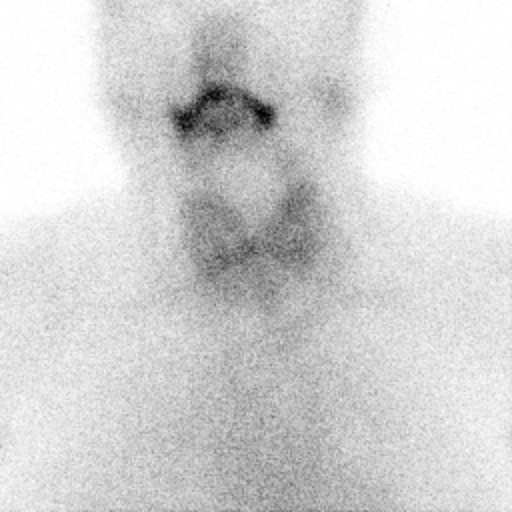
Anterior view.
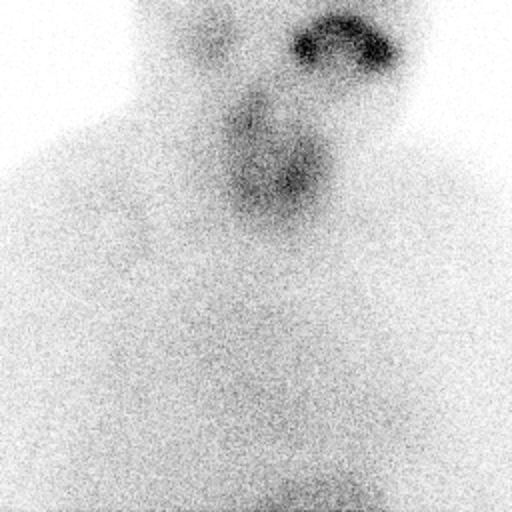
Right anterior oblique view.
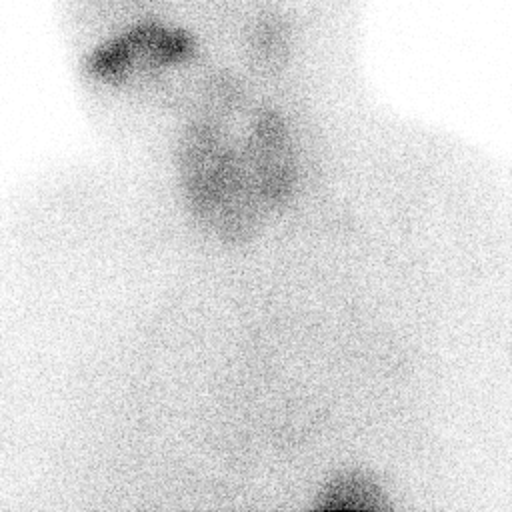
Left anterior oblique view.
Thyroid scan on a gamma camera (technetium-99m pertechnetate).
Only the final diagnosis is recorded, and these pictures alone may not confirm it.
The study was read as follows: multinodular goiter.